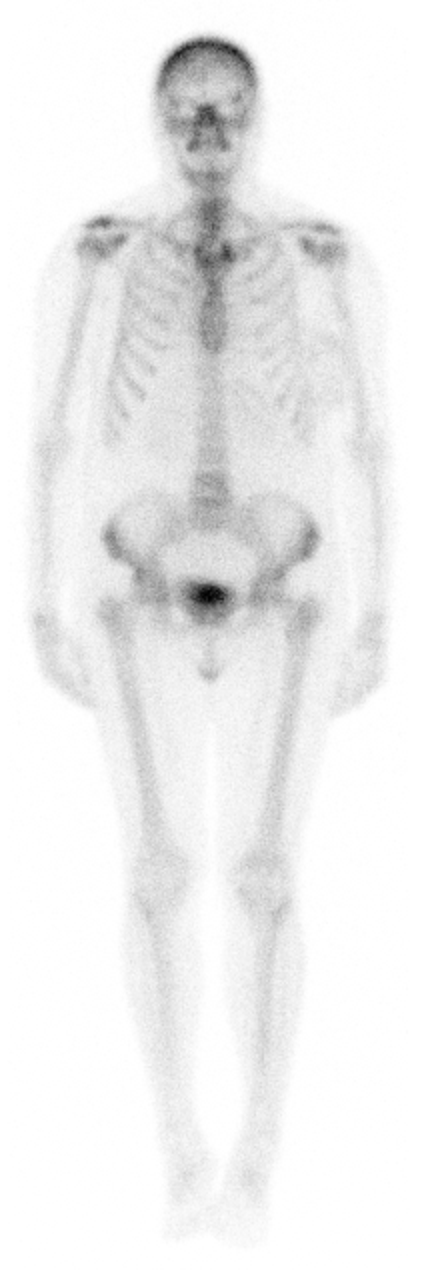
Anterior.
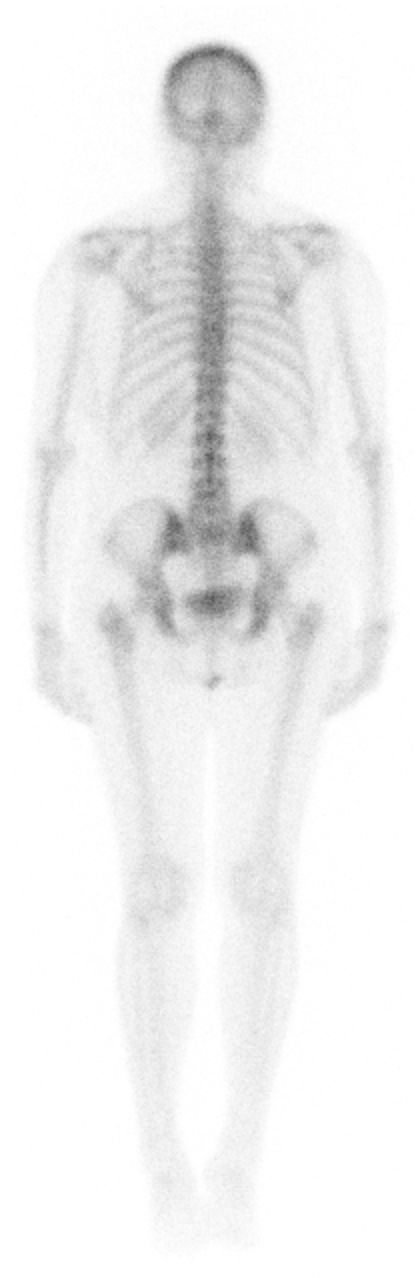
Posterior.
Bone scintigraphy of the whole body.
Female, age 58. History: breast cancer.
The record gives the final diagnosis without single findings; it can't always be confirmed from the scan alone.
Impression: no bone metastases.